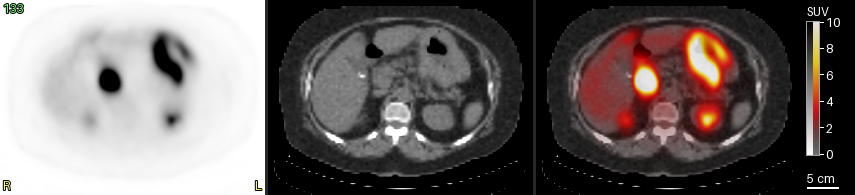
PET/CT with FDG, axial slices, top to bottom.
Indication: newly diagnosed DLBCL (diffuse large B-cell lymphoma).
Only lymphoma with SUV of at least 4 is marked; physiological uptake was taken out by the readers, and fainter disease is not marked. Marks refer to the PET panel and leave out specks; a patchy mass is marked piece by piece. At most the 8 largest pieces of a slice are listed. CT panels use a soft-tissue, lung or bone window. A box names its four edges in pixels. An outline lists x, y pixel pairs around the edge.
Slice 133, abdomen: tumour on the right, outline [104, 62, 97, 74, 97, 86, 103, 95, 111, 98, 114, 95, 119, 95, 123, 89, 123, 76, 114, 65], SUVmax 22.8; on the left, outline [162, 30, 155, 33, 150, 41, 152, 66, 158, 75, 168, 80, 179, 90, 185, 82, 183, 64, 191, 63, 193, 54, 182, 40], SUVmax 17.4.
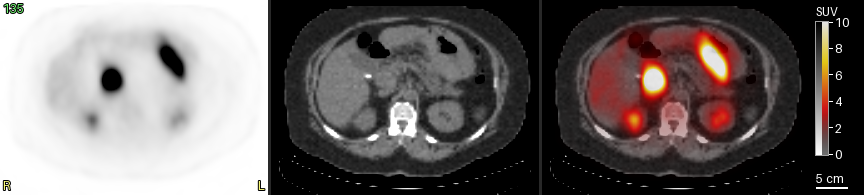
Slice 135, abdomen: tumour on the right, outline [108, 63, 103, 65, 103, 71, 100, 73, 100, 89, 103, 95, 111, 98, 125, 87, 125, 78, 123, 71, 117, 65], SUVmax 22.7; on the left, outline [161, 35, 155, 46, 155, 54, 170, 77, 184, 83, 188, 74, 185, 58, 165, 35], SUVmax 18.2.
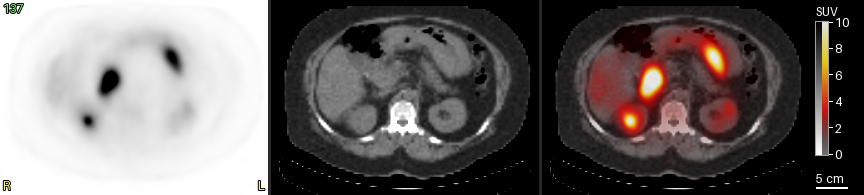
Slice 137, abdomen: tumour on the right, outline [108, 65, 103, 70, 98, 83, 98, 95, 103, 100, 118, 92, 123, 84, 120, 70, 115, 65], SUVmax 20.2; on the left, outline [163, 45, 160, 48, 163, 52, 163, 60, 174, 73, 180, 75, 183, 72, 183, 61, 180, 58, 180, 53, 172, 45], SUVmax 11.4.
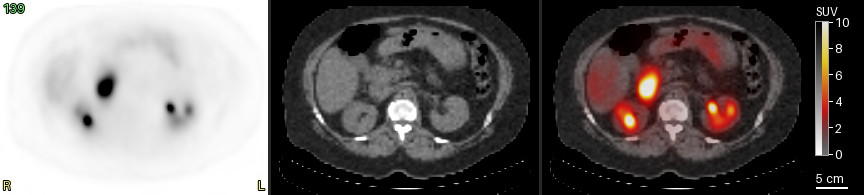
Slice 139, abdomen: tumour on the right, outline [106, 72, 95, 83, 95, 94, 101, 100, 110, 100, 113, 97, 118, 84, 114, 72], SUVmax 16.9.
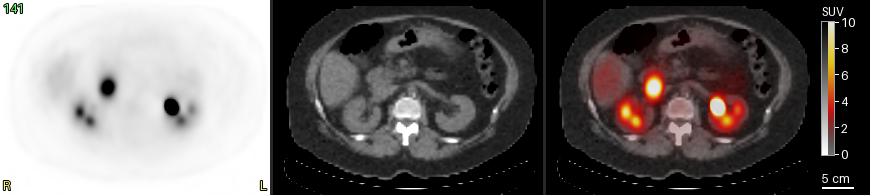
Slice 141, abdomen: tumour on the right, outline [106, 75, 100, 81, 98, 89, 103, 100, 114, 98, 118, 89, 115, 78, 112, 75], SUVmax 16.1.
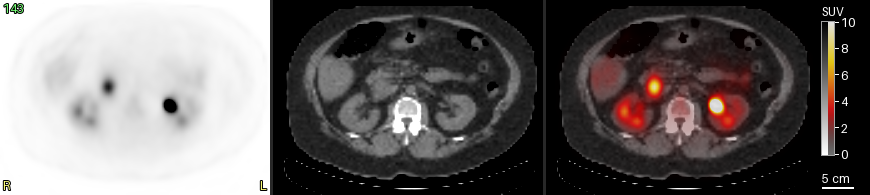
Slice 143, abdomen: tumour on the right, box left=102, top=78, right=115, bottom=95, SUVmax 9.2.
These slices show tumour at the level of the abdomen, on both sides; the highest SUV on them is 22.8.